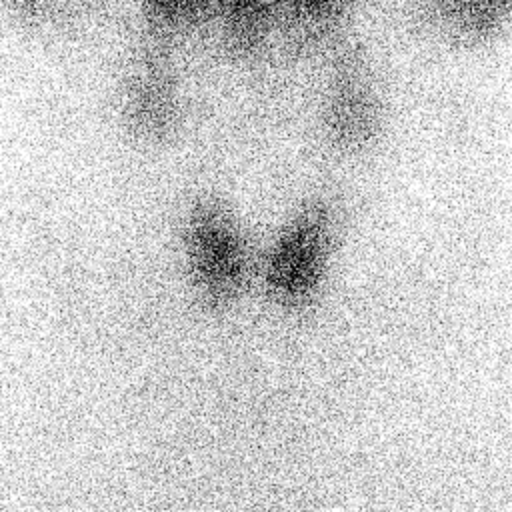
Anterior projection.
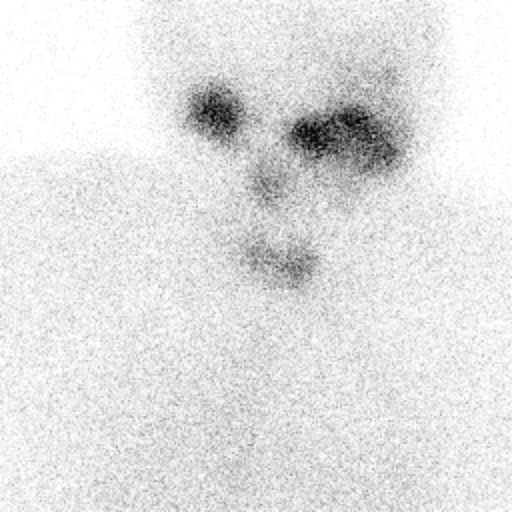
Right anterior oblique (RAO) projection.
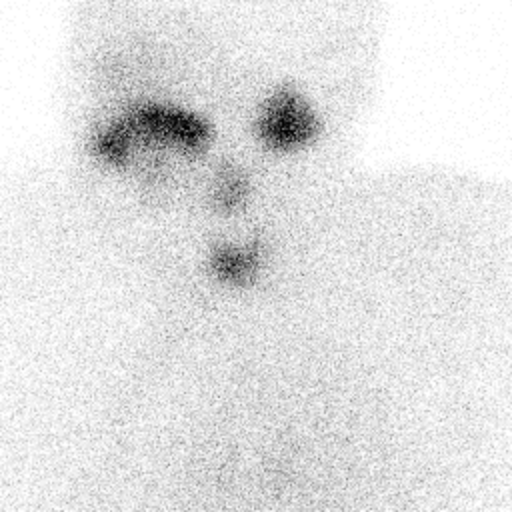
Left anterior oblique (LAO) projection.
Planar thyroid scintigraphy, 99mTc-pertechnetate.
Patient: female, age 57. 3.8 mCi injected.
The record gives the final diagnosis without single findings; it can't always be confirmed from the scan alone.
Impression: diffuse goiter.